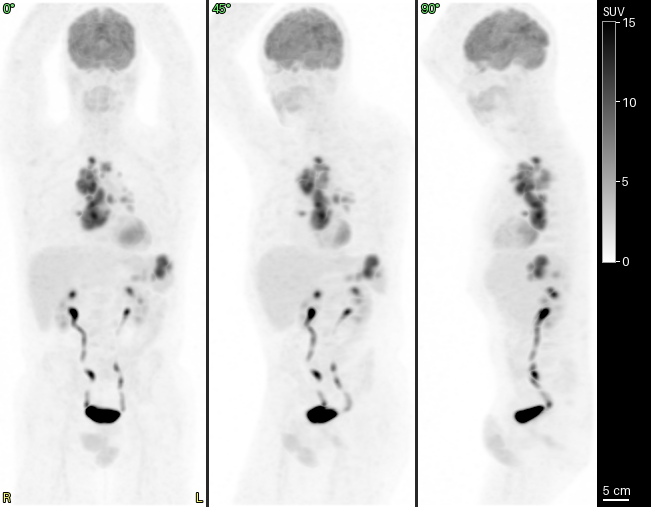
FDG PET, maximum-intensity projections from the front and turned by the angles shown, black at SUV 15.
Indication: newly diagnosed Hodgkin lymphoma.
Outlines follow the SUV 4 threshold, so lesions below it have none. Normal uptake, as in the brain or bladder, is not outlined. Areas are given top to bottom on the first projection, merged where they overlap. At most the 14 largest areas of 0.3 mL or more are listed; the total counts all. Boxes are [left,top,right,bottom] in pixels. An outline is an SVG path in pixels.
1. Outline M87 156L90 164L88 168L80 169V178L76 181L78 193L86 198V206L83 211H78L76 215L82 222V229L84 231H94L95 229L104 227L108 223L110 209H105L104 206L107 203H114V197L107 195L102 187L98 186V175L97 174L99 171L93 168L96 165V159Z: in the mediastinum, on the right, 164 mL, SUVmax 13.6.
2. Box [100,163,112,177]: from the thoracic inlet to the chest, near the midline, 6.3 mL, SUVmax 7.6.
3. Box [120,197,128,203]: at the level of the chest, on the left, 1.4 mL, SUVmax 6.0.
4. Outline M158 255L156 257L154 272L152 273V281L159 279L162 281L166 277V274L170 273L172 269V263L166 255Z: in the spleen, 33 mL, SUVmax 11.4.
Total metabolic tumour volume: 205 mL. SUVmax 13.6. Disease on both sides of the diaphragm.